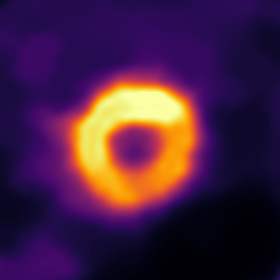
Tc-99m MIBI myocardial perfusion SPECT at rest, CZT camera.
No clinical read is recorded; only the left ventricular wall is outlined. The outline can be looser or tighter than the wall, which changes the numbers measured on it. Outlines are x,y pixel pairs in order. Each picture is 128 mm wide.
On short-axis slices the anterior wall is at the top and the septum on the left; the apex points right on the vertical and up on the horizontal long axis.
Apical short-axis slice.
Wall outline [126,70,155,71,193,89,198,96,205,143,198,154,196,175,167,203,145,212,97,212,78,198,64,177,56,137,70,110,81,104,91,89]; cavity [130,144,138,149,135,158,126,154].
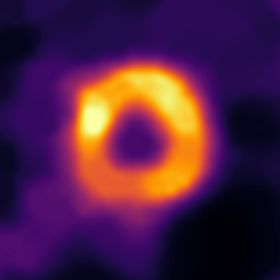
Mid-ventricular short-axis slice.
Wall outline [140,54,156,54,170,63,184,64,190,77,200,83,213,111,212,127,219,138,212,174,205,185,162,213,80,213,72,198,61,138,61,127,68,114,66,83,96,64,128,62]; cavity [133,121,148,126,152,132,155,167,151,169,132,169,124,163,120,141].
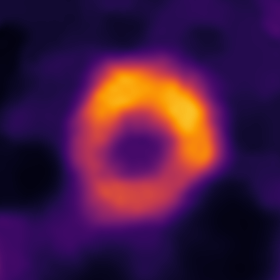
Short axis, basal third.
Wall outline [127,55,162,55,197,76,215,102,215,119,222,133,221,157,209,176,187,189,170,213,155,215,139,224,104,224,88,214,80,203,79,174,70,146,75,135,75,112,91,77,104,65]; cavity [123,135,152,135,159,139,160,157,150,169,127,170,121,165,114,146].
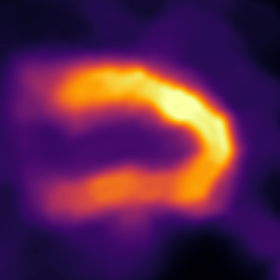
Vertical long-axis slice.
Wall outline [78,55,93,60,120,55,156,59,195,78,234,114,242,151,221,211,194,216,185,211,172,213,153,208,86,223,68,218,55,220,41,211,35,187,41,179,104,166,125,171,167,162,176,156,168,135,126,118,96,122,81,134,49,116,36,116,20,108,23,77,47,71,56,61].
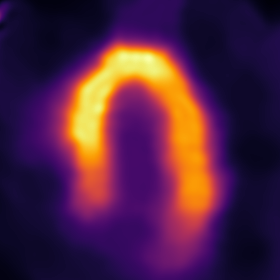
Horizontal long axis.
Wall outline [122,38,165,41,191,71,193,87,208,106,214,126,214,139,219,146,218,171,223,178,221,206,207,224,199,252,186,263,170,262,163,254,164,244,158,234,162,187,157,153,152,122,140,107,125,106,116,114,120,152,116,206,104,215,86,218,74,205,65,156,51,131,61,114,57,95,97,59,103,46].
Volume of the experts' 3D outline of the wall: 294 mL.